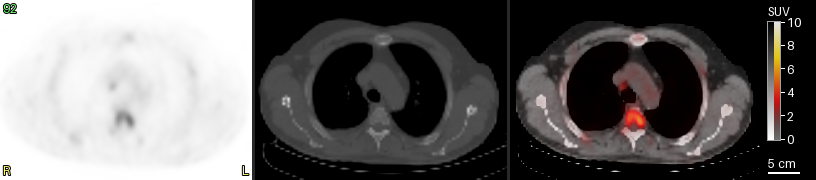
FDG PET/CT cross-sections from the top down: PET, CT and both together.
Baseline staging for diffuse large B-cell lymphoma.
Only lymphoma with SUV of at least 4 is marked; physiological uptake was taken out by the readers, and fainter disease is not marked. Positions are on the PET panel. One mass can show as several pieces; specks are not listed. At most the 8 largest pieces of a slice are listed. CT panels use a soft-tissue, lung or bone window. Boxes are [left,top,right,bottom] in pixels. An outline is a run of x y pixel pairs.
Slice 92, chest: tumour in bone, near the midline, outline 120 113 117 116 117 122 124 118 128 125 132 125 132 118 129 115, SUVmax 5.4.
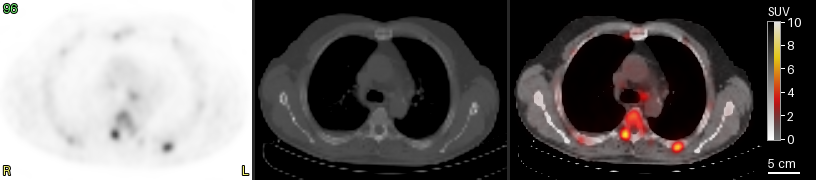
Slice 96, chest:
- In bone, on the right, box [112,130,120,140], SUVmax 7.3
- In bone, near the midline, box [117,112,127,120], SUVmax 4.6
- In bone, on the left, box [165,143,172,150], SUVmax 6.5
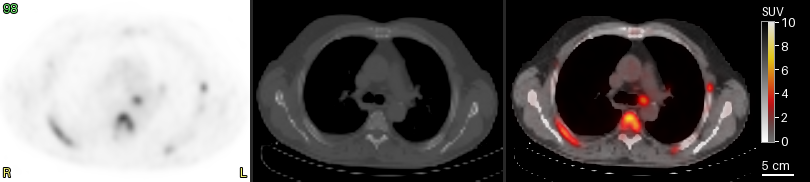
Slice 98, chest:
- In bone, on the right, box [55,127,63,137], SUVmax 4.9
- In bone, near the midline, outline 124 111 117 118 117 123 126 125 128 130 132 130 133 121, SUVmax 7.2
- In the axilla, on the left, box [202,85,205,90], SUVmax 4.3
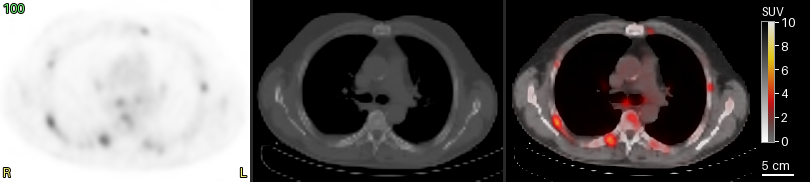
Slice 100, chest:
- In the axilla, on the right, box [47,117,55,127], SUVmax 5.5
- In bone, on the right, box [100,137,108,145], SUVmax 5.0
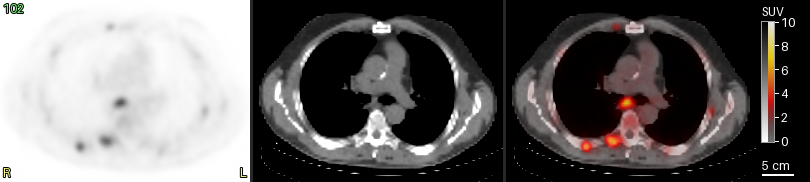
Slice 102, chest:
- In bone, on the right, box [77,145,83,150], SUVmax 5.4
- On the right, box [100,137,113,145], SUVmax 6.0
- In the mediastinum, near the midline, box [115,97,125,107], SUVmax 6.7
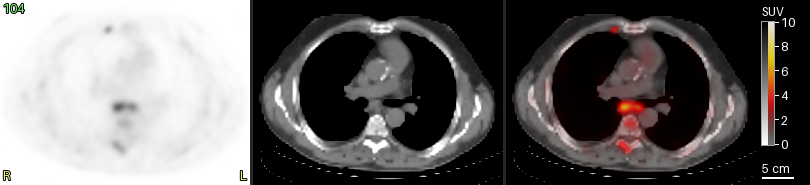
Slice 104, chest: tumour in the mediastinum, near the midline, outline 116 102 112 109 116 113 126 108 136 109 134 105, SUVmax 6.4.
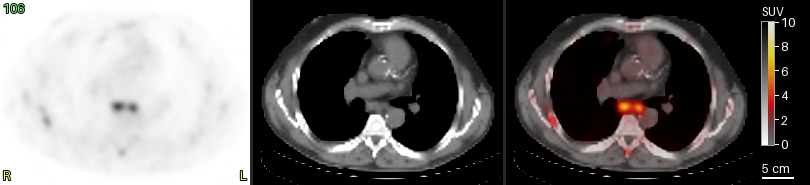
Slice 106, chest: tumour in the mediastinum, near the midline, outline 114 102 112 109 118 112 126 108 134 113 138 109 137 105 124 105 121 102, SUVmax 7.3.
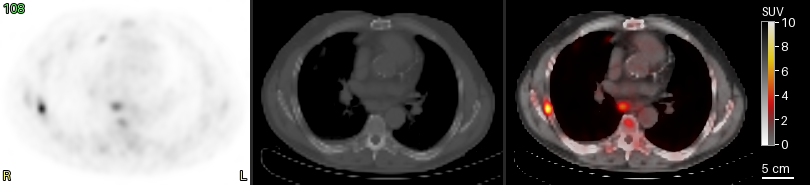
Slice 108, chest:
- In bone, on the right, box [37,103,45,113], SUVmax 9.2
- In the mediastinum, on the right, box [113,103,120,110], SUVmax 5.2
These slices show tumour at the level of the chest, mostly in bone and the mediastinum, on both sides; the highest SUV on them is 9.2.